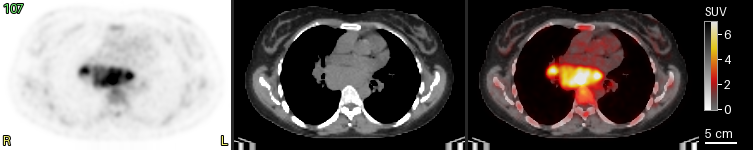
FDG PET/CT cross-sections from the top down: PET, CT and both together.
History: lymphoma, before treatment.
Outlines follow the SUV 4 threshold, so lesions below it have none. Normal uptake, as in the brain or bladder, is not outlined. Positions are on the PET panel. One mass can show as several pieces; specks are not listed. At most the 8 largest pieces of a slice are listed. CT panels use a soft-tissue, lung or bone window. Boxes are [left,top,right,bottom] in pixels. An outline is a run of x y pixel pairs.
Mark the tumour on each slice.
Slice 107, chest: tumour on the right, box [80,65,91,75], SUVmax 7.4; in the mediastinum, on both sides of the midline, outline 94 66 95 86 116 87 133 79 133 74 130 70 116 69 115 67 104 69 102 67 98 69, SUVmax 10.8.
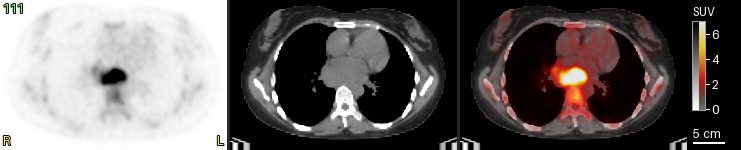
Slice 111, chest: tumour in the mediastinum, near the midline, outline 111 69 106 72 101 72 101 84 103 86 117 86 126 81 124 70, SUVmax 12.7.
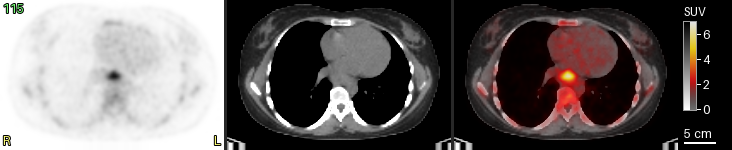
Slice 115, chest: tumour in the mediastinum, near the midline, box [108,72,120,81], SUVmax 6.5.
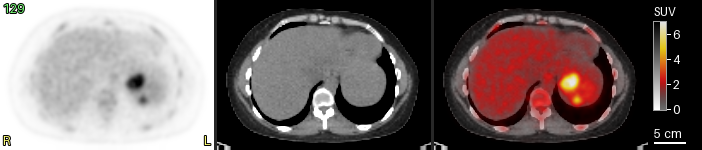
Slice 129, diaphragm: tumour on the left, box [127,73,146,91], SUVmax 7.3; on the left, box [140,97,146,103], SUVmax 5.0.
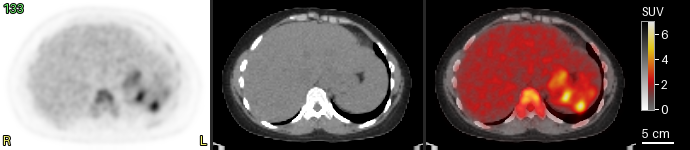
Slice 133, abdomen: tumour on the left, box [133,73,140,80], SUVmax 4.3; on the left, box [137,91,145,103], SUVmax 6.3; in the spleen, box [150,101,159,111], SUVmax 6.4.
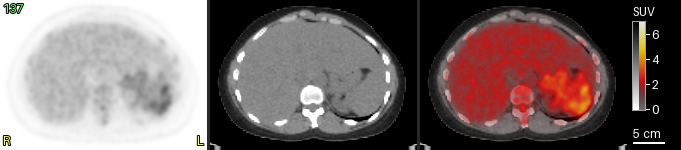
Slice 137, abdomen: tumour in the spleen, box [161,103,168,109], SUVmax 4.3; in the spleen, box [163,87,166,94], SUVmax 4.4.
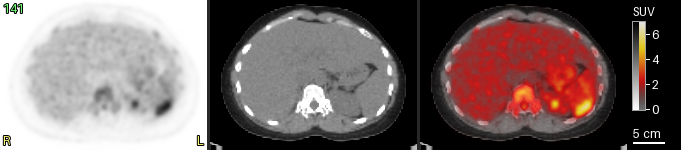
Slice 141, abdomen: tumour in the spleen, box [156,101,171,115], SUVmax 6.1.
On these slices: tumour from the chest to the abdomen, mostly in the mediastinum and the spleen, on both sides, SUVmax 12.7.
Tissue diagnosis: Hodgkin lymphoma.